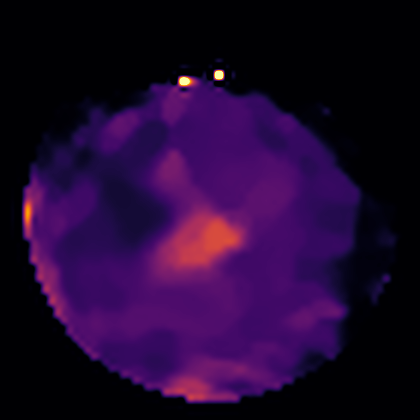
Myocardial perfusion SPECT with Tc-99m sestamibi at rest.
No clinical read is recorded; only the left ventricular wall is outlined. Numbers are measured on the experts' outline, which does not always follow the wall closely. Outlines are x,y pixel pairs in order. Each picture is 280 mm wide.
The front of the chest is at the top and the patient's left on the right.
Transaxial slice 1 of 7, from the top down, 12 mm apart.
Wall outline [195,216,218,216,238,230,239,241,206,263,177,269,168,260,174,237].
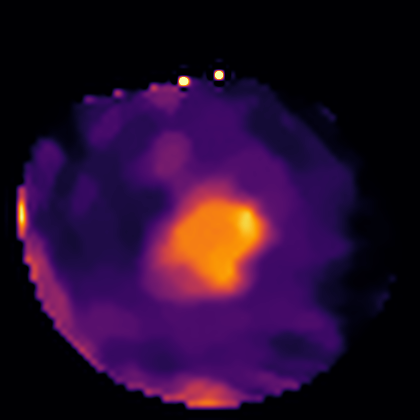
Slice 2.
Wall outline [201,186,218,186,237,198,248,198,269,225,267,239,218,293,182,292,178,282,156,260,156,249,168,225].
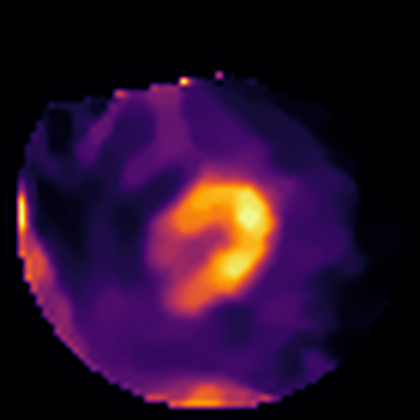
Slice 3.
Wall outline [201,174,236,174,243,180,257,182,275,201,275,236,255,275,242,282,237,292,225,293,194,311,183,311,174,302,174,285,208,251,210,244,205,239,189,239,173,261,164,262,162,219].
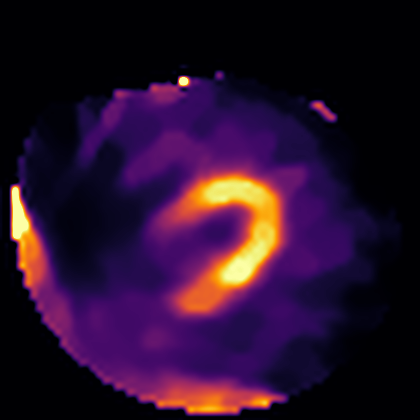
Slice 4.
Wall outline [225,168,242,168,279,192,281,248,259,270,255,281,224,305,212,311,183,311,174,297,216,254,230,252,238,245,246,214,241,209,213,209,194,221,172,221,168,213,198,176,218,174].
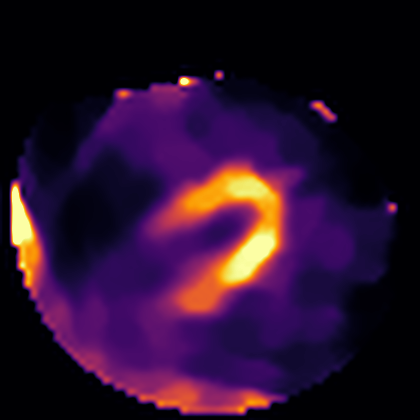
Slice 5.
Wall outline [231,162,242,162,280,188,285,211,281,219,281,248,273,263,251,285,224,294,212,311,183,311,174,302,175,290,185,286,216,254,227,250,250,227,252,213,237,203,188,227,164,226,162,213,186,188,200,186].
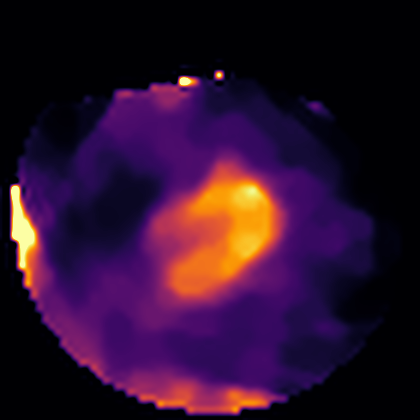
Slice 6.
Wall outline [220,162,230,162,254,174,267,186,281,207,281,236,233,285,212,299,177,299,162,284,162,267,174,254,174,244,158,233,156,225,164,211,191,196].
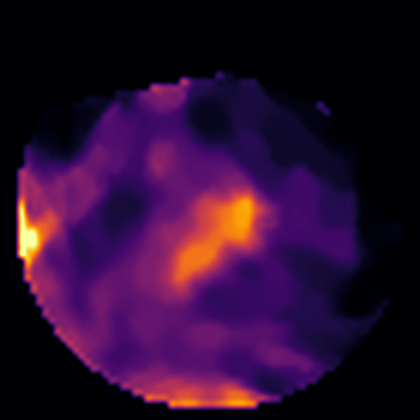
Slice 7.
Wall outline [237,186,245,188,263,207,255,245,248,251,231,251,188,287,168,285,162,273,174,243,192,224,194,204,201,198,224,198].
Outlined in 3D, the left ventricular wall measures 304 mL.